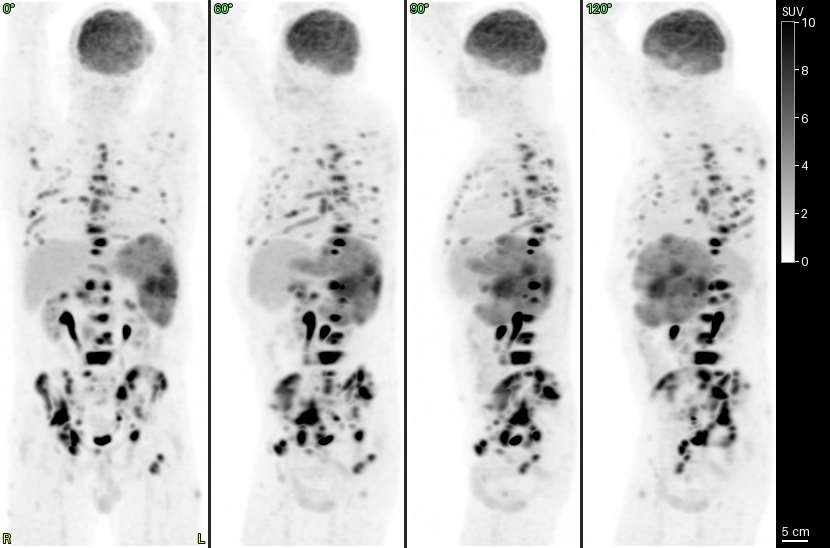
18F-FDG PET projections (MIP), front view first, scale to SUV 10.
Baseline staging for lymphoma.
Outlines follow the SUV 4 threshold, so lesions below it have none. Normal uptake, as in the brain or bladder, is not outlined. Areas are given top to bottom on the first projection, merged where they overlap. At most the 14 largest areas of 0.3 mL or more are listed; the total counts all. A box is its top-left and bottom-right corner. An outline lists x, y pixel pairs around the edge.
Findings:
In the mediastinum, near the midline: 7.9 mL, SUVmax 7.3, box (90, 198), (110, 214).
In bone, at the level of the chest, near the midline: 14 mL, SUVmax 10.7, box (86, 224), (106, 234).
In bone, at the level of the diaphragm, near the midline: 18 mL, SUVmax 17.0, outline [96, 236, 92, 238, 92, 246, 95, 248, 90, 250, 92, 256, 100, 256, 102, 250, 99, 249, 108, 246, 108, 238].
In the spleen: 634 mL, SUVmax 8.9, outline [140, 236, 133, 246, 126, 246, 120, 252, 122, 259, 118, 266, 126, 271, 128, 277, 129, 276, 128, 269, 132, 271, 134, 278, 140, 283, 138, 294, 140, 295, 140, 306, 148, 311, 148, 316, 156, 324, 166, 326, 170, 320, 170, 309, 176, 300, 176, 291, 178, 290, 176, 270, 168, 252, 160, 251, 160, 249, 165, 247, 164, 246, 160, 245, 162, 242, 158, 238].
At the level of the abdomen, near the midline: 43 mL, SUVmax 14.2, outline [90, 278, 84, 282, 81, 290, 76, 292, 76, 298, 84, 302, 90, 300, 91, 292, 98, 288, 104, 292, 112, 290, 110, 280, 104, 280, 99, 286, 96, 280].
At the level of the abdomen, on the left: 7.4 mL, SUVmax 10.0, box (100, 296), (110, 306).
At the level of the abdomen, near the midline: 14 mL, SUVmax 14.3, box (90, 312), (110, 324).
In bone, at the level of the abdomen, on the left: 18 mL, SUVmax 12.5, box (94, 332), (112, 346).
In bone, at the level of the abdomen, near the midline: 52 mL, SUVmax 19.0, outline [96, 350, 95, 352, 86, 352, 84, 364, 88, 366, 99, 364, 100, 366, 106, 366, 114, 356, 110, 350].
At the level of the pelvis, on the left: 37 mL, SUVmax 14.8, outline [134, 366, 126, 372, 124, 383, 120, 384, 116, 390, 118, 404, 128, 400, 129, 390, 136, 390, 134, 381, 140, 378, 140, 366].
In bone, at the level of the pelvis, on the right: 8.2 mL, SUVmax 9.0, outline [64, 370, 62, 376, 66, 379, 66, 385, 64, 390, 69, 397, 72, 394, 72, 383, 75, 380, 68, 377, 68, 370].
In bone, at the level of the pelvis, on the left: 16 mL, SUVmax 10.6, outline [156, 372, 154, 382, 155, 383, 152, 384, 154, 391, 152, 392, 152, 403, 153, 403, 159, 390, 164, 392, 168, 388, 164, 372].
In bone, at the level of the pelvis, on the right: 28 mL, SUVmax 10.5, outline [40, 374, 36, 378, 36, 390, 46, 401, 46, 410, 52, 412, 50, 392, 46, 388, 48, 386, 46, 383, 48, 382, 48, 374].
In bone and the groin or lower iliac region, on the right: 79 mL, SUVmax 15.6, outline [60, 398, 59, 400, 54, 400, 56, 411, 50, 418, 50, 426, 57, 426, 62, 429, 61, 432, 58, 432, 58, 440, 68, 449, 68, 452, 72, 456, 76, 456, 78, 454, 78, 445, 82, 444, 80, 435, 83, 432, 82, 432, 79, 434, 70, 425, 68, 402, 64, 398].
Impression: Total metabolic tumour volume: 1,026 mL. SUVmax 19.0. Readers' values ranged from 1,017 mL to 1,137 mL. Disease on both sides of the diaphragm.
Tissue diagnosis: DLBCL (diffuse large B-cell lymphoma).